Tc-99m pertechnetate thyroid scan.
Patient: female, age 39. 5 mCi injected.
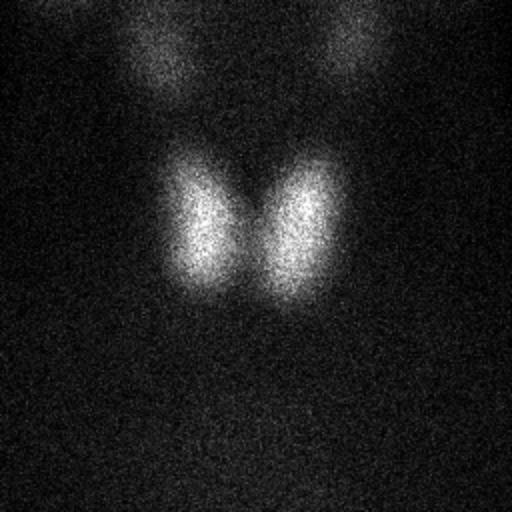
Anterior.
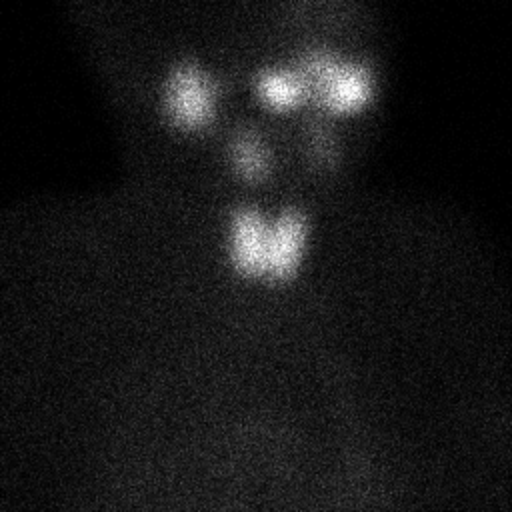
RAO.
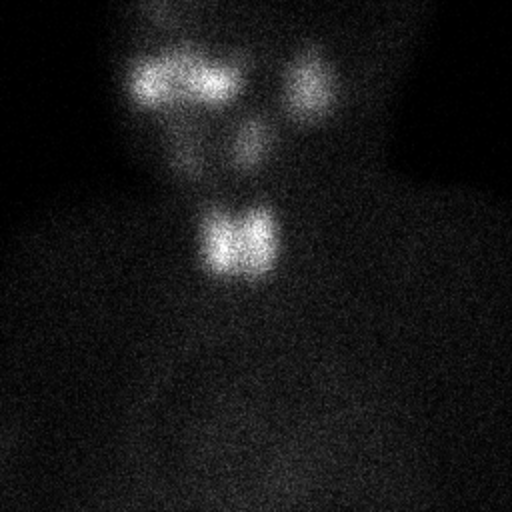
LAO.
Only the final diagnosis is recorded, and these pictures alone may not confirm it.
Conclusion: diffuse goiter.